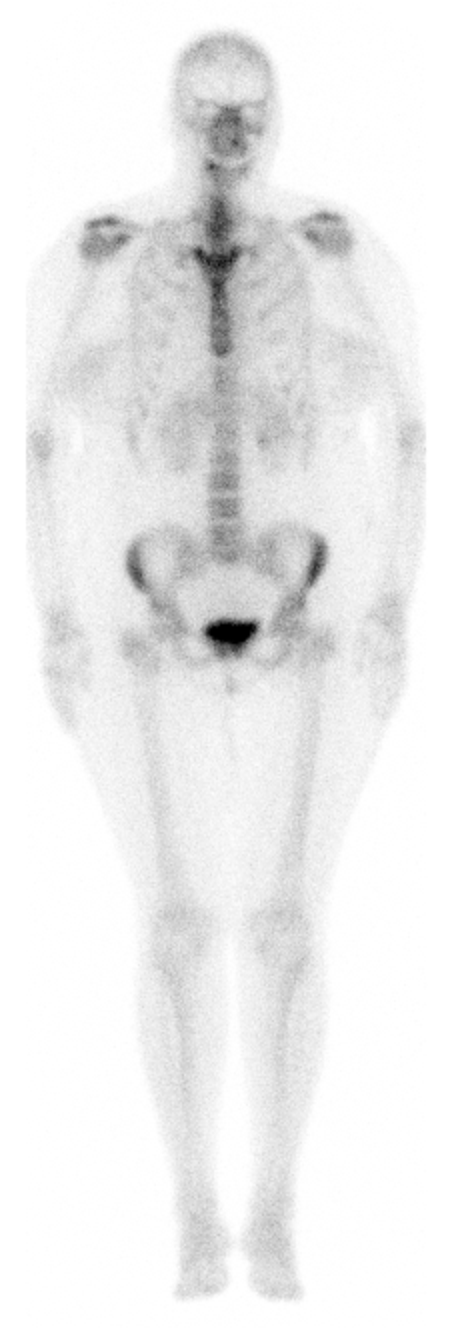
Anterior view.
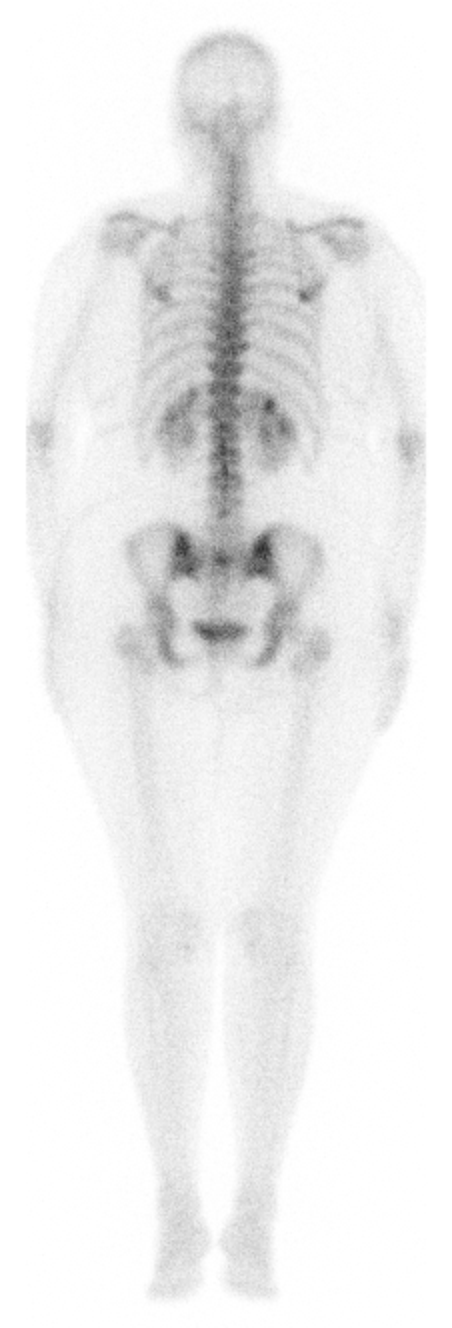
Posterior view.
Whole-body bone scintigraphy with Tc-99m MDP.
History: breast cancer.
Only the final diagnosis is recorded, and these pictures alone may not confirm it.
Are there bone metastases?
No bone metastases.